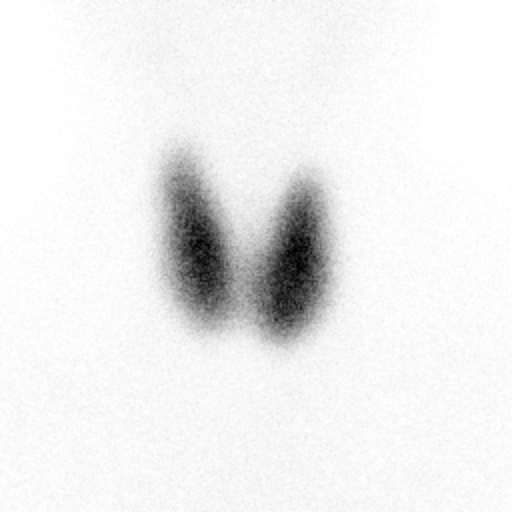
Thyroid scan on a gamma camera (technetium-99m pertechnetate).
Anterior view.
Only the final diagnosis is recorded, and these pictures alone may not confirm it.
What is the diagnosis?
Diffuse goiter.